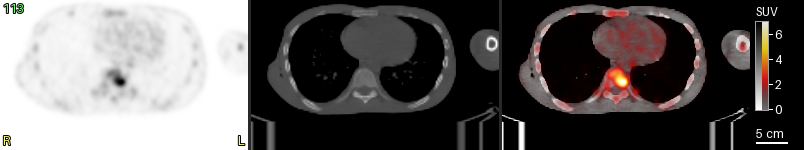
FDG PET/CT cross-sections from the top down: PET, CT and both together.
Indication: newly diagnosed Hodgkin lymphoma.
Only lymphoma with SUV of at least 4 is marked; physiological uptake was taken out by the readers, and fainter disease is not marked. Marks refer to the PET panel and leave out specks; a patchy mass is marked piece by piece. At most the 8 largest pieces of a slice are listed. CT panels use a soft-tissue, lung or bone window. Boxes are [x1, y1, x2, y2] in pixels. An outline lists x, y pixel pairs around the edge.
{"slice": 113, "level": "diaphragm", "tumour": [{"place": "in bone, near the midline", "box": [115, 75, 125, 87], "suv_max": 7.4}]}
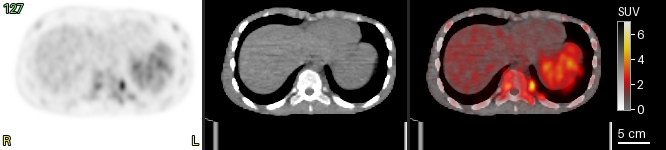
{"slice": 127, "level": "abdomen", "tumour": [{"place": "on the left", "box": [120, 82, 125, 90], "suv_max": 6.0}]}
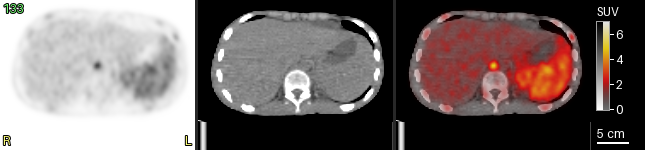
{"slice": 133, "level": "abdomen", "tumour": [{"place": "near the midline", "box": [96, 63, 99, 68], "suv_max": 5.1}]}
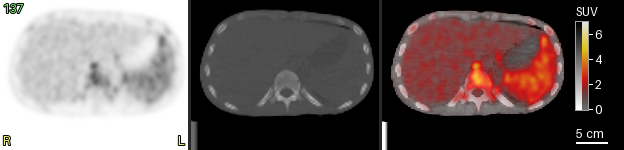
{"slice": 137, "level": "abdomen", "tumour": [{"place": "in bone, near the midline", "box": [92, 73, 99, 84], "suv_max": 4.5}]}
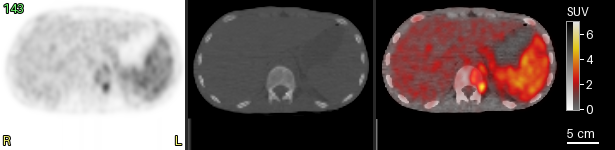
{"slice": 143, "level": "abdomen", "tumour": [{"place": "in bone, on the left", "box": [104, 84, 108, 91], "suv_max": 4.9}]}
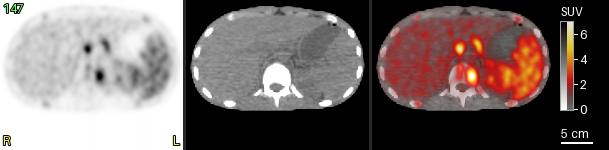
{"slice": 147, "level": "abdomen", "tumour": [{"place": "near the midline", "box": [84, 44, 91, 53], "suv_max": 7.4}, {"place": "in bone, on the left", "box": [96, 70, 104, 82], "suv_max": 8.1}, {"place": "on the left", "box": [103, 41, 109, 50], "suv_max": 5.4}]}
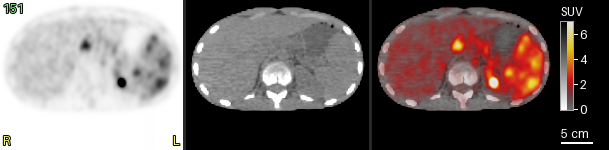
{"slice": 151, "level": "abdomen", "tumour": [{"place": "near the midline", "box": [81, 41, 91, 50], "suv_max": 6.5}, {"place": "in the spleen", "box": [156, 79, 166, 89], "suv_max": 5.7}]}
On these slices: tumour from the diaphragm to the abdomen, mostly in bone and the spleen, SUVmax 8.1.